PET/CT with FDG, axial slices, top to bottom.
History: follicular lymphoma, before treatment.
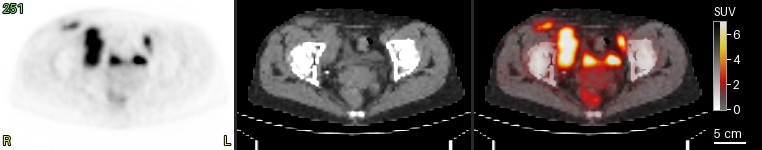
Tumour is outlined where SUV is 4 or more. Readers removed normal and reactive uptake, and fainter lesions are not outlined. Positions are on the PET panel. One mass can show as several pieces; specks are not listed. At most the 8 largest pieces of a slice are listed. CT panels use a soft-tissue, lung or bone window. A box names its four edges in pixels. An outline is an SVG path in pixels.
Slice 251, pelvis:
- In the groin or lower iliac region, on the right, box left=69, top=23, right=76, bottom=28, SUVmax 5.0
- In the groin or lower iliac region, on the right, outline M89 28L84 39L86 52L84 63L87 66H96L102 55L104 41L96 28Z, SUVmax 9.2
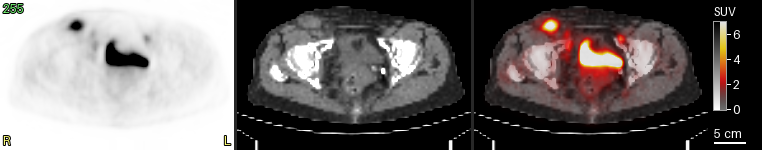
Slice 255, pelvis: tumour in the groin or lower iliac region, on the right, box left=69, top=20, right=84, bottom=30, SUVmax 10.3.
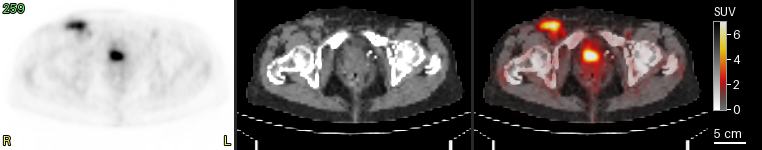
Slice 259, pelvis: tumour in the groin or lower iliac region, on the right, box left=66, top=21, right=86, bottom=30, SUVmax 7.1.
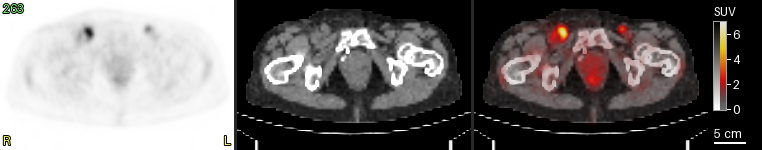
Slice 263, pelvis: tumour in the groin or lower iliac region, on the right, box left=84, top=28, right=94, bottom=38, SUVmax 6.7.
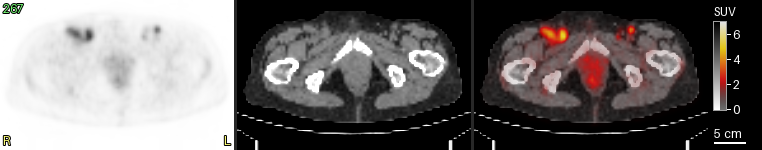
Slice 267, pelvis:
- In the groin or lower iliac region, on the right, box left=74, top=31, right=79, bottom=36, SUVmax 4.5
- In the groin or lower iliac region, on the right, box left=86, top=31, right=92, bottom=40, SUVmax 5.4
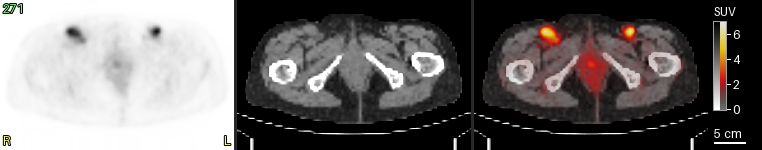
Slice 271, pelvis:
- In the groin or lower iliac region, on the right, box left=66, top=28, right=81, bottom=38, SUVmax 6.5
- In the groin or lower iliac region, on the left, box left=153, top=28, right=160, bottom=36, SUVmax 7.0
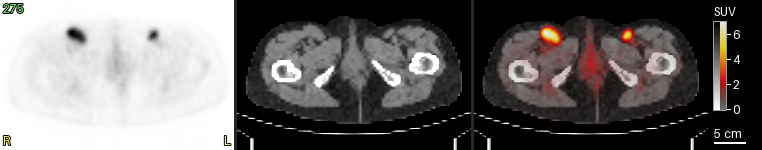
Slice 275, thighs:
- In the groin or lower iliac region, on the right, box left=69, top=28, right=84, bottom=43, SUVmax 7.3
- In the groin or lower iliac region, on the left, box left=150, top=31, right=158, bottom=38, SUVmax 6.5
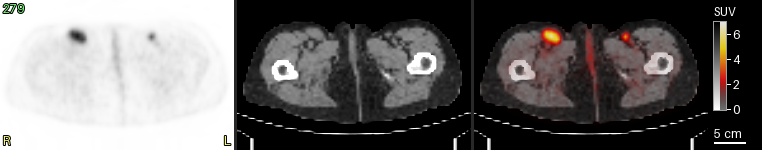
Slice 279, thighs: tumour in the groin or lower iliac region, on the right, box left=71, top=31, right=86, bottom=41, SUVmax 6.4.
On these slices: tumour from the pelvis to the thighs, in the groin or lower iliac region, on both sides, SUVmax 10.3.